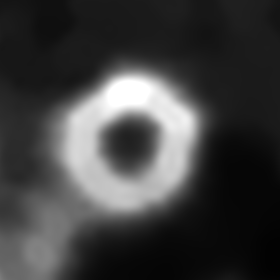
Tc-99m MIBI myocardial perfusion SPECT at rest, CZT camera.
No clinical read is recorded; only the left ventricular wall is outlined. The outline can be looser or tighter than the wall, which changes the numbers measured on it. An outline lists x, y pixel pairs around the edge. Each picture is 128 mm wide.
On short-axis slices the anterior wall is at the top and the septum on the left; the apex points right on the vertical and up on the horizontal long axis.
Short axis, apical third.
Wall outline [128, 61, 145, 62, 164, 77, 178, 79, 184, 91, 202, 106, 206, 125, 197, 143, 197, 166, 188, 188, 165, 208, 87, 208, 72, 197, 70, 186, 51, 169, 47, 127, 66, 108, 77, 88, 94, 85]; cavity [121, 122, 139, 123, 153, 136, 151, 145, 131, 163, 116, 163, 109, 150, 110, 134].
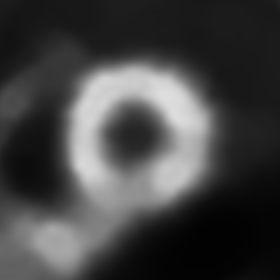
Mid-ventricular short-axis slice.
Wall outline [127, 56, 156, 57, 166, 65, 180, 67, 200, 83, 216, 105, 219, 136, 212, 148, 209, 178, 179, 203, 166, 205, 153, 214, 94, 214, 69, 185, 62, 165, 59, 131, 68, 90, 78, 75, 87, 66, 109, 65]; cavity [133, 109, 152, 120, 155, 148, 141, 160, 124, 161, 115, 151, 113, 130].
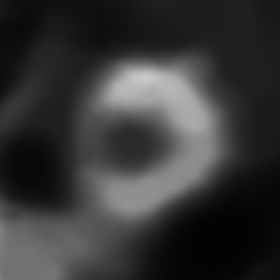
Short axis, basal third.
Wall outline [120, 61, 195, 62, 223, 109, 221, 163, 210, 180, 145, 219, 101, 218, 87, 204, 86, 160, 98, 165, 142, 167, 166, 146, 152, 123, 105, 122, 95, 134, 83, 115, 101, 72].
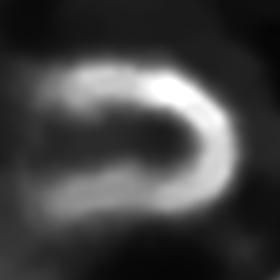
Vertical long axis.
Wall outline [128, 56, 148, 63, 178, 63, 210, 90, 218, 92, 235, 111, 244, 155, 230, 192, 207, 206, 35, 222, 24, 210, 20, 194, 24, 183, 57, 178, 71, 168, 121, 161, 165, 166, 185, 150, 184, 129, 161, 115, 138, 115, 128, 109, 117, 109, 98, 120, 78, 122, 53, 109, 34, 107, 32, 86, 51, 66].
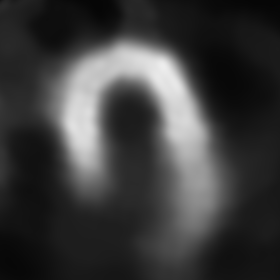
Horizontal long-axis slice.
Wall outline [134, 34, 147, 43, 171, 50, 198, 90, 200, 107, 215, 129, 214, 142, 223, 156, 220, 217, 205, 230, 198, 245, 178, 257, 165, 254, 159, 245, 168, 231, 164, 223, 161, 158, 152, 98, 133, 89, 110, 93, 104, 121, 112, 151, 109, 182, 105, 192, 97, 197, 79, 193, 67, 176, 67, 162, 57, 144, 59, 135, 50, 120, 47, 94, 59, 65, 87, 45, 100, 46, 114, 37, 123, 39].
Volume of the experts' 3D outline of the wall: 286 mL.